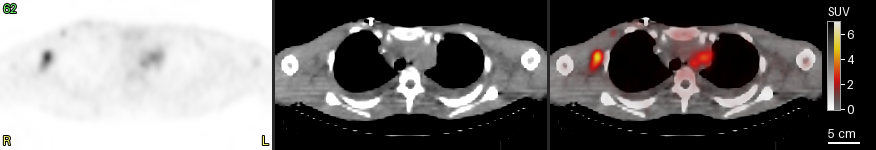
Axial 18F-FDG PET/CT slices; each shows PET in inverted grey, CT and fused PET/CT.
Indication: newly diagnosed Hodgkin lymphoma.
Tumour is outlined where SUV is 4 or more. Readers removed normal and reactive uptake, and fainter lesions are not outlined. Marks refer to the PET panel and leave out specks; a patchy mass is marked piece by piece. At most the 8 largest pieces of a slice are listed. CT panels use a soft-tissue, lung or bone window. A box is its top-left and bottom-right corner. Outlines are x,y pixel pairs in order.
Slice 62, chest: tumour in the axilla, on the right, box (45, 52), (50, 62), SUVmax 5.1.
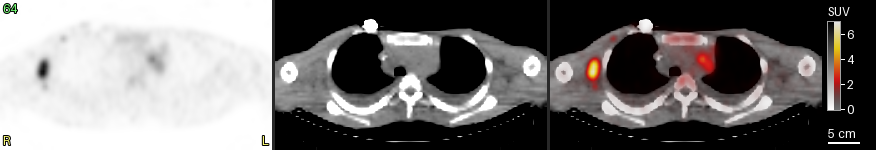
Slice 64, chest: tumour in the axilla, on the right, box (40, 60), (47, 78), SUVmax 6.7.
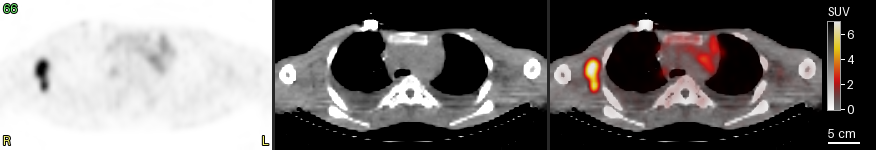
Slice 66, chest: tumour in the axilla, on the right, box (35, 60), (47, 90), SUVmax 7.4.
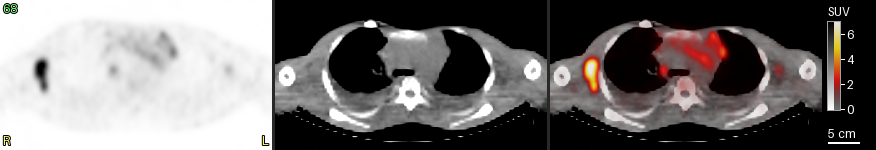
Slice 68, chest: tumour in the axilla, on the right, box (35, 60), (47, 90), SUVmax 7.8.
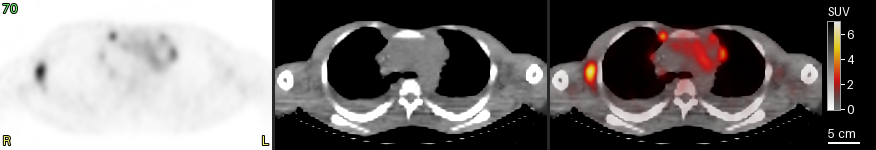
Slice 70, chest: tumour in the axilla, on the right, box (37, 65), (45, 78), SUVmax 6.1.
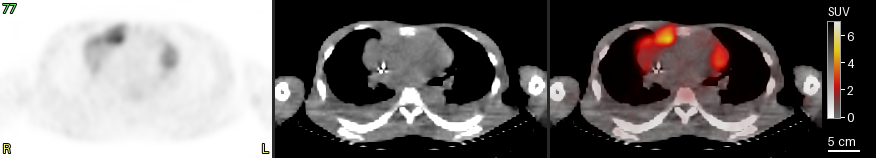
Slice 77, chest: tumour on the right, box (110, 33), (122, 43), SUVmax 5.0.
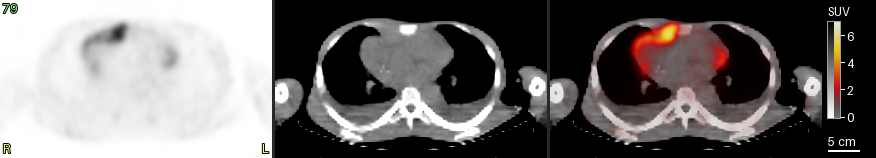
Slice 79, chest: tumour on the right, box (110, 25), (125, 40), SUVmax 5.9.
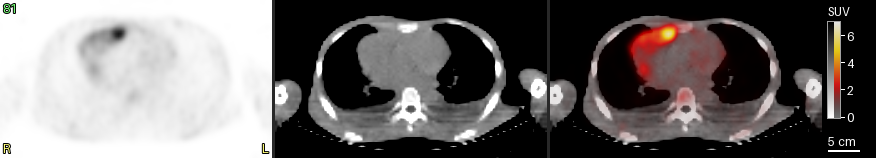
Slice 81, chest: tumour on the right, box (112, 28), (125, 40), SUVmax 6.4.
On these slices: tumour at the level of the chest, mostly in the axilla, on the right, SUVmax 7.8.